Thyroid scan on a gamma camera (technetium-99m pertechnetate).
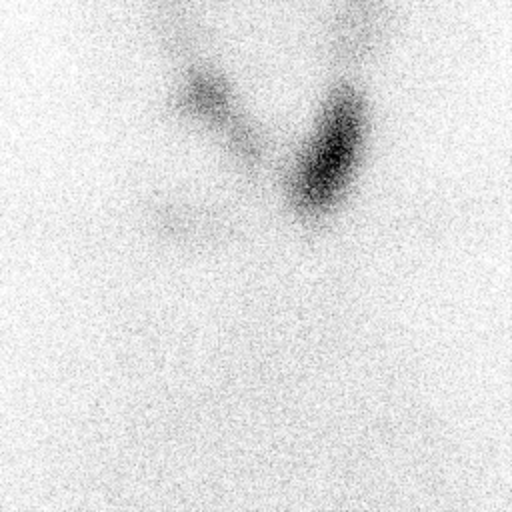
Anterior projection.
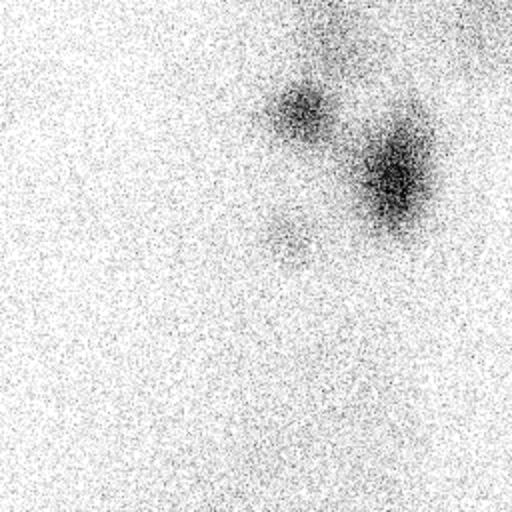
Right anterior oblique (RAO) projection.
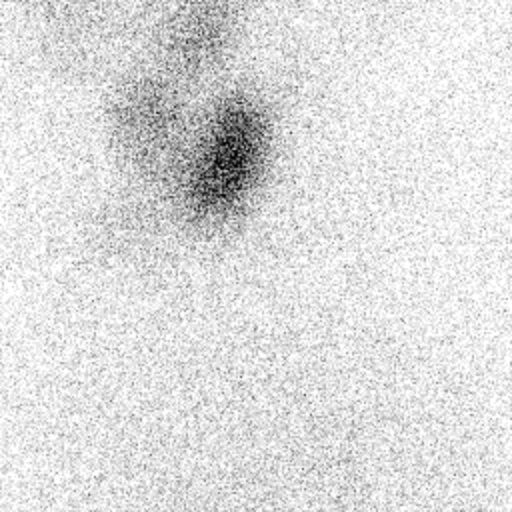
Left anterior oblique (LAO) projection.
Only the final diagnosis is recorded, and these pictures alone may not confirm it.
Conclusion: multinodular goiter.